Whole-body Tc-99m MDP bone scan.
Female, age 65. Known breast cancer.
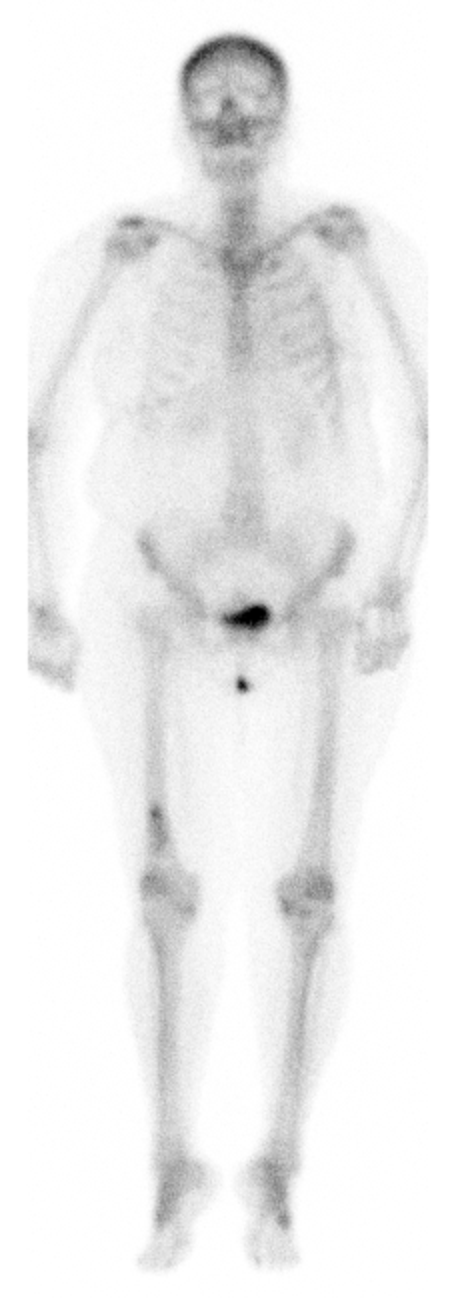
Anterior projection.
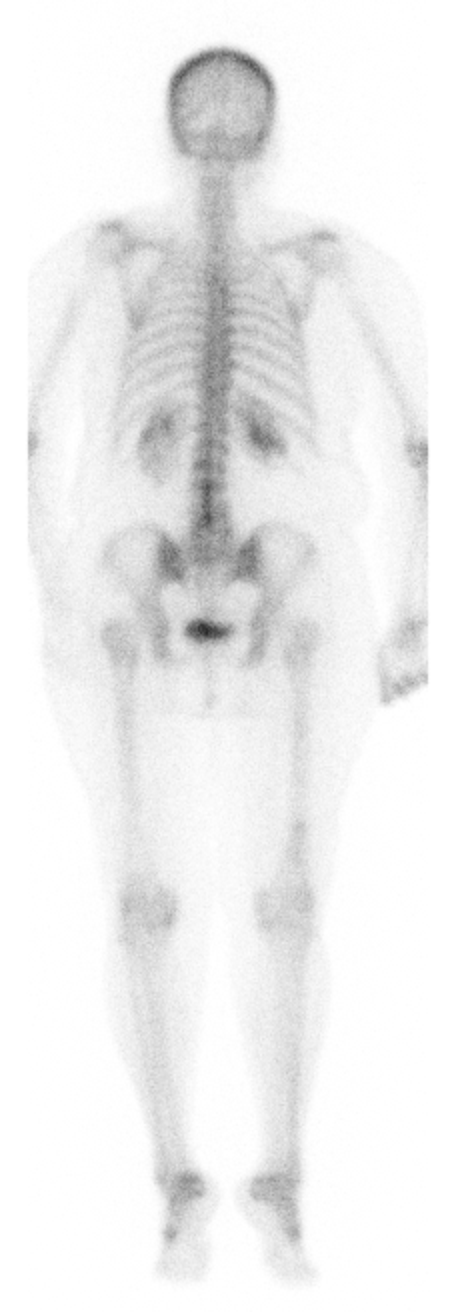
Posterior projection.
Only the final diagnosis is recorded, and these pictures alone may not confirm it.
Diagnosis: no bone metastases.